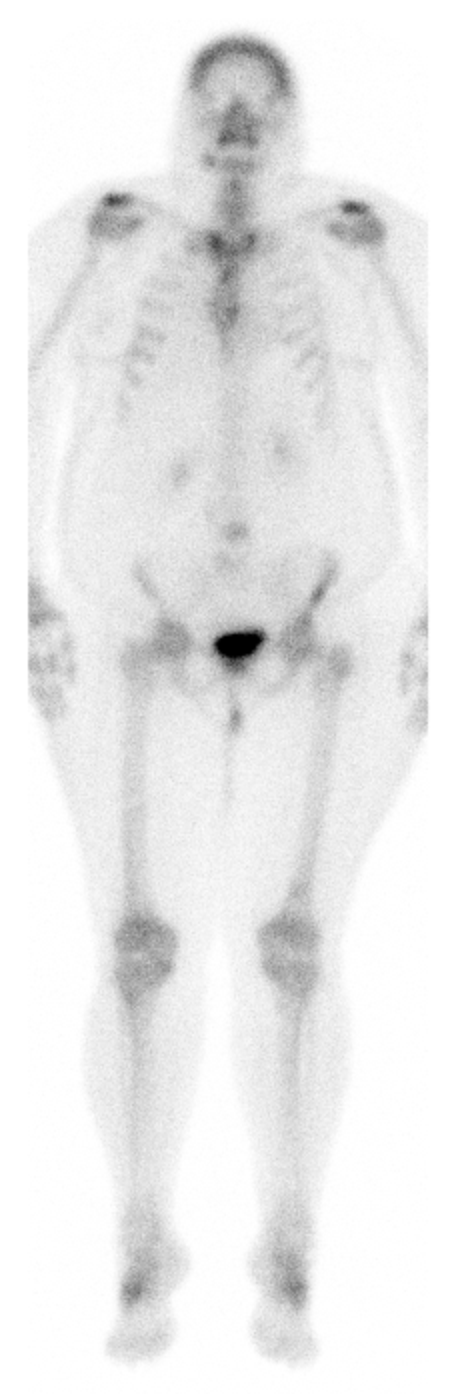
Anterior projection.
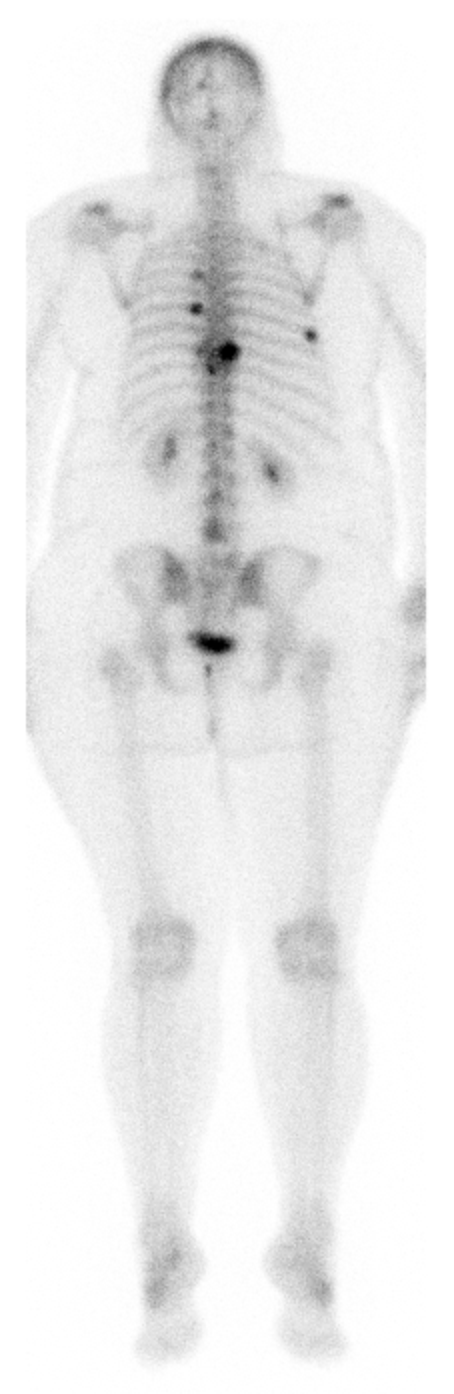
Posterior projection.
Whole-body bone scintigraphy with Tc-99m MDP.
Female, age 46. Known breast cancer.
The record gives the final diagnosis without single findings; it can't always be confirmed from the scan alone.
The study was read as follows: bone metastases.